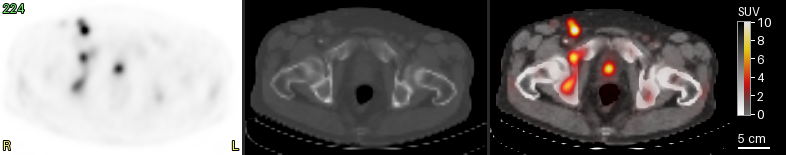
PET/CT with FDG, axial slices, top to bottom.
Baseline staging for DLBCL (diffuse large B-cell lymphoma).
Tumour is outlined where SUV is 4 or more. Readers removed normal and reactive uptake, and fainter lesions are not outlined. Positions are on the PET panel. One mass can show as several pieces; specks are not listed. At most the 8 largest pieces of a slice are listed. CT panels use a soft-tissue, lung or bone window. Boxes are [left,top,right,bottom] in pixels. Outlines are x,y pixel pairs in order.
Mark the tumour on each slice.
Slice 224, pelvis: tumour in bone, on the right, box [72,80,85,92], SUVmax 6.2; in the groin or lower iliac region, on the right, box [77,20,90,35], SUVmax 11.4; in bone, on the right, box [80,52,90,63], SUVmax 8.2.
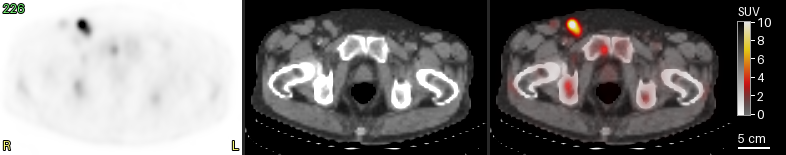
Slice 226, pelvis: tumour in the groin or lower iliac region, on the right, box [77,20,90,35], SUVmax 12.8.
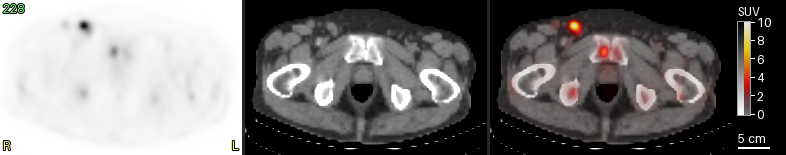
Slice 228, pelvis: tumour in the groin or lower iliac region, on the right, box [80,20,90,33], SUVmax 10.2; in bone, near the midline, box [112,50,117,55], SUVmax 5.0.
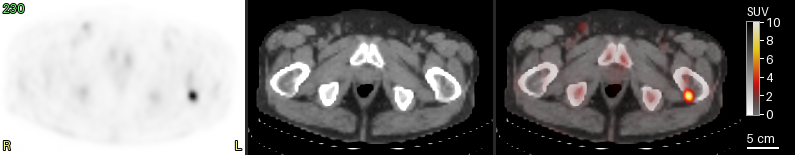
Slice 230, pelvis: tumour on the left, box [187,90,198,100], SUVmax 9.7.
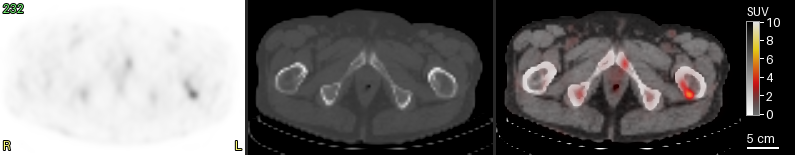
Slice 232, pelvis: tumour in bone, on the left, box [190,90,195,98], SUVmax 5.3.
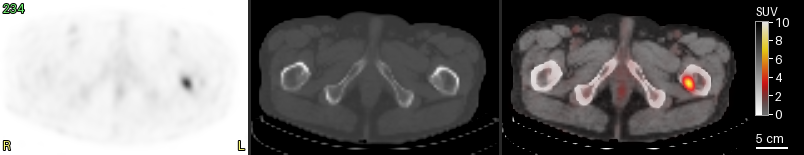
Slice 234, pelvis: tumour in bone, on the left, box [183,77,190,90], SUVmax 7.9.
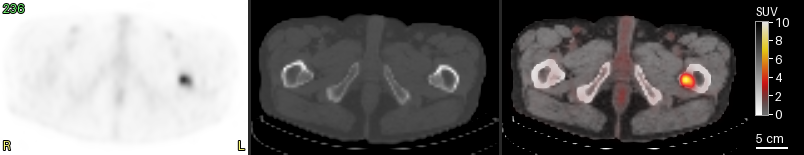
Slice 236, pelvis: tumour in bone, on the left, box [180,75,190,85], SUVmax 8.1.
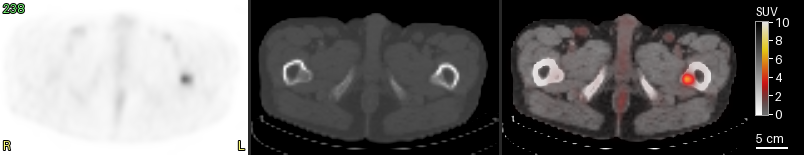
Slice 238, thighs: tumour in bone, on the left, box [183,75,190,83], SUVmax 5.7.
These slices show tumour from the pelvis to the thighs, mostly in bone and the groin or lower iliac region, on both sides; the highest SUV on them is 12.8.